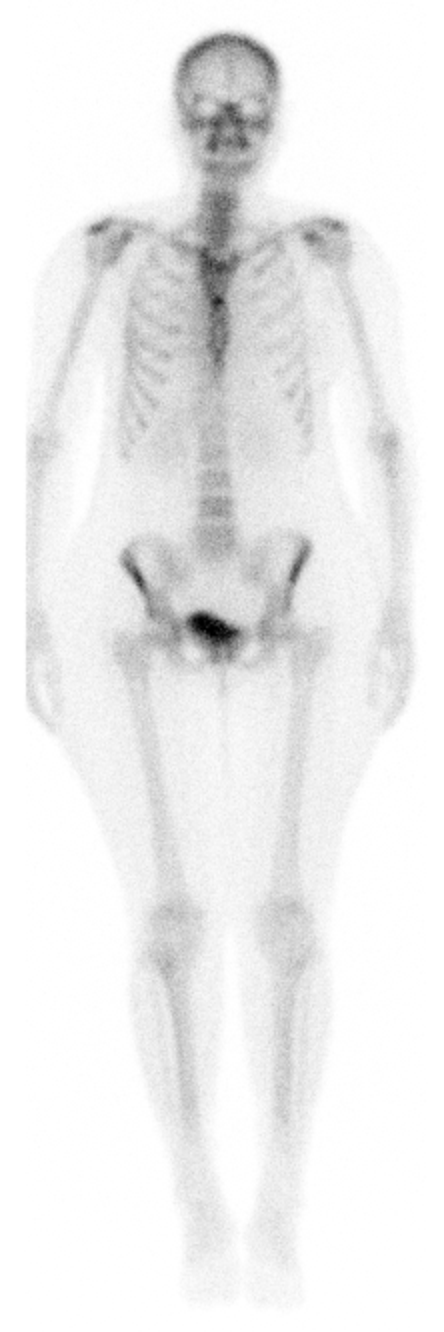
Anterior projection.
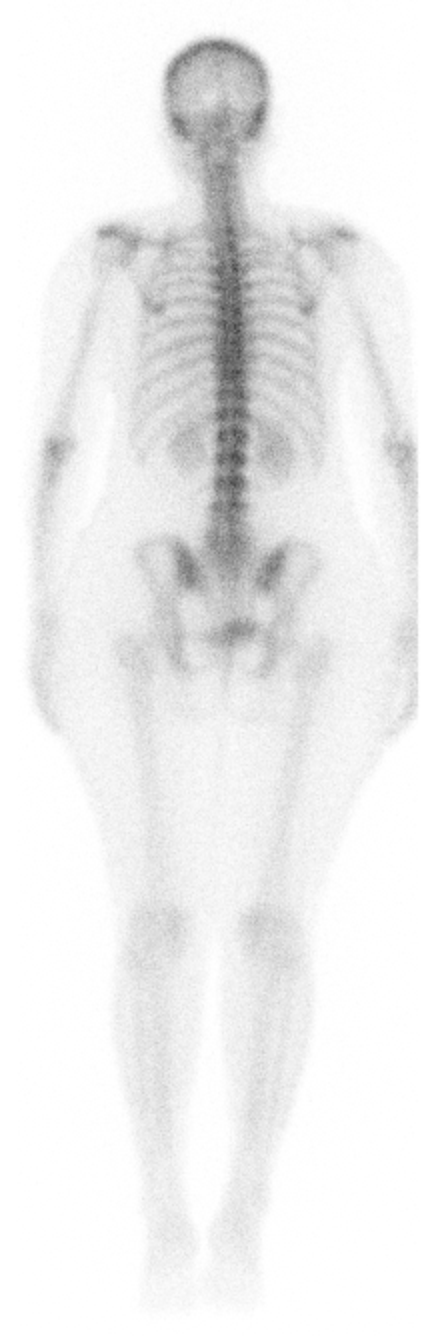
Posterior projection.
Bone scintigraphy of the whole body.
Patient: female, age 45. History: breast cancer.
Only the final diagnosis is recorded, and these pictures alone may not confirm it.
Diagnosis: no bone metastases